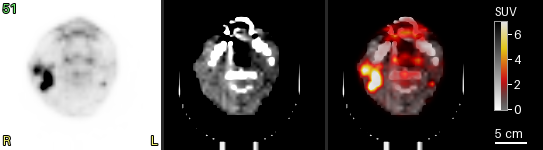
PET/CT with FDG, axial slices, top to bottom.
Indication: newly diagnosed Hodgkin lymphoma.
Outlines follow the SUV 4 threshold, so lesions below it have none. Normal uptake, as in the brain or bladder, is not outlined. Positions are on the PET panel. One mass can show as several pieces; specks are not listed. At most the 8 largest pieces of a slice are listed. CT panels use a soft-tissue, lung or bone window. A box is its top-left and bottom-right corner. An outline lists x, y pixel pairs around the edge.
Slice 51, neck: tumour on the right, outline [35, 65, 34, 74, 44, 80, 41, 83, 43, 92, 55, 85, 55, 80, 51, 69], SUVmax 13.7.
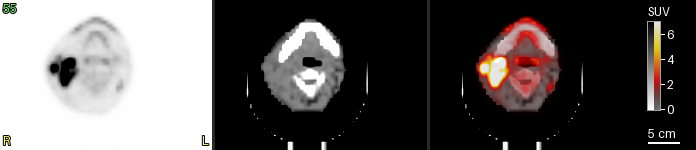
Slice 55, neck: tumour on the right, outline [59, 58, 51, 63, 51, 74, 56, 72, 58, 81, 67, 86, 79, 71, 74, 58], SUVmax 13.9.
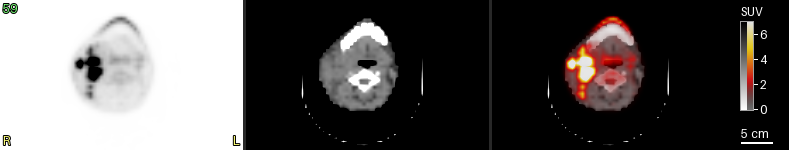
Slice 59, neck: tumour on the right, outline [90, 47, 89, 56, 84, 61, 80, 57, 74, 67, 87, 65, 89, 70, 86, 78, 95, 82, 103, 70, 99, 66, 102, 62], SUVmax 15.4; on the right, box (89, 92), (92, 99), SUVmax 5.1.
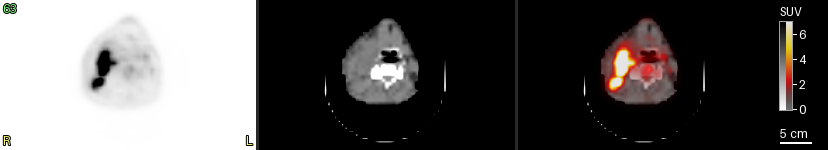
Slice 63, neck: tumour on the right, outline [100, 51, 96, 62, 99, 77, 92, 80, 93, 89, 106, 81, 109, 71, 116, 64, 108, 51], SUVmax 12.8.
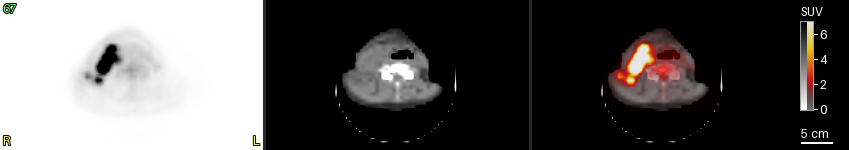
Slice 67, neck: tumour on the right, outline [111, 44, 96, 66, 99, 74, 97, 82, 102, 82, 100, 75, 105, 75, 120, 60, 116, 45], SUVmax 16.7.
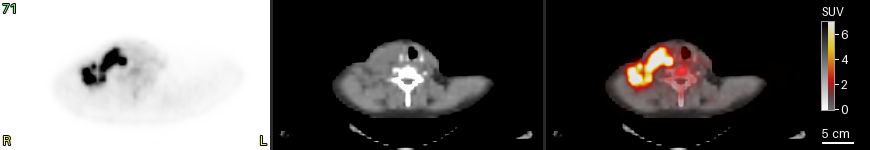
Slice 71, lower neck and thoracic inlet: tumour on the right, outline [113, 48, 106, 52, 99, 66, 98, 77, 92, 73, 96, 65, 96, 64, 82, 69, 82, 81, 86, 85, 105, 82, 106, 73, 114, 65, 127, 64, 120, 49], SUVmax 14.9.
On these slices: tumour from the neck to the thoracic inlet, on the right, SUVmax 16.7.